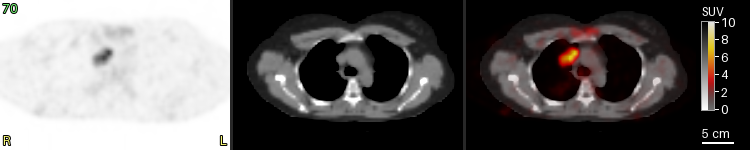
FDG PET/CT cross-sections from the top down: PET, CT and both together.
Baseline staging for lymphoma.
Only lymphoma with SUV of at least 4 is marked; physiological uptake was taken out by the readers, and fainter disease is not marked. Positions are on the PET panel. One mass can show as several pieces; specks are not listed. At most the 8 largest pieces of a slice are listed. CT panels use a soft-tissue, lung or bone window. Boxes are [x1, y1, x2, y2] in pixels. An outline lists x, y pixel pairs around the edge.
Slice 70, chest: tumour in the mediastinum, on the right, box [95, 48, 113, 63], SUVmax 7.6.
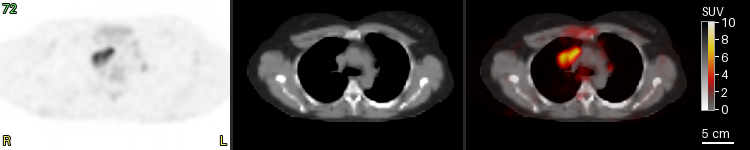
Slice 72, chest: tumour in the mediastinum, on the right, outline [108, 48, 92, 56, 95, 65, 104, 63, 115, 52, 115, 48], SUVmax 8.0.
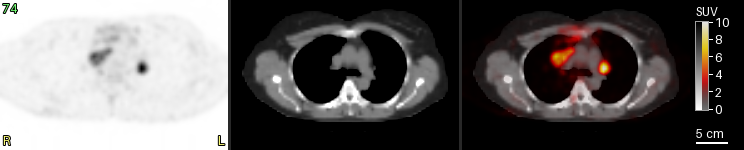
Slice 74, chest:
- On the right, outline [109, 48, 93, 53, 90, 56, 90, 62, 93, 65, 100, 65, 107, 55, 110, 55], SUVmax 7.6
- On the left, box [138, 63, 148, 73], SUVmax 10.2
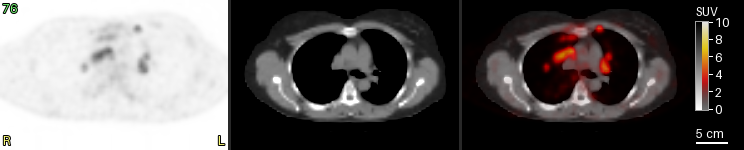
Slice 76, chest:
- In the mediastinum, on the right, outline [105, 48, 95, 53, 93, 60, 102, 60, 113, 51], SUVmax 6.1
- On the left, box [140, 60, 148, 73], SUVmax 5.3
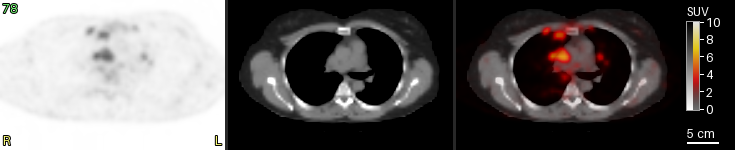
Slice 78, chest: tumour in the mediastinum, on the right, box [95, 50, 113, 60], SUVmax 6.0.
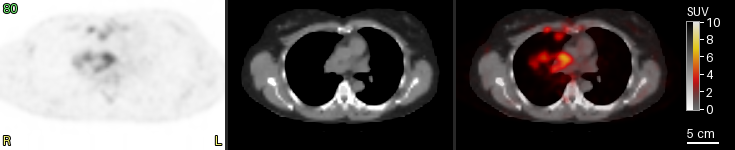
Slice 80, chest:
- On the right, box [85, 55, 90, 60], SUVmax 4.6
- In the mediastinum, near the midline, outline [105, 53, 102, 58, 106, 68, 115, 62, 115, 58, 110, 53], SUVmax 6.2
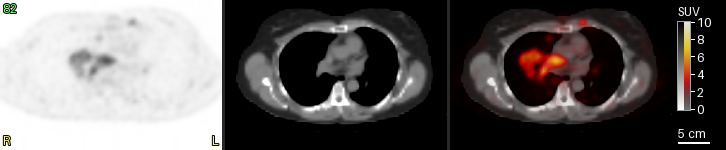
Slice 82, chest:
- On the right, outline [83, 50, 69, 59, 73, 63, 78, 60, 84, 63, 89, 60, 93, 55], SUVmax 5.3
- In the mediastinum, on the right, outline [101, 55, 97, 59, 97, 64, 90, 68, 90, 75, 94, 75, 102, 65, 112, 65, 115, 62, 114, 58], SUVmax 6.6
These slices show tumour at the level of the chest, mostly in the mediastinum, on both sides; the highest SUV on them is 10.2.
Histology: Hodgkin lymphoma.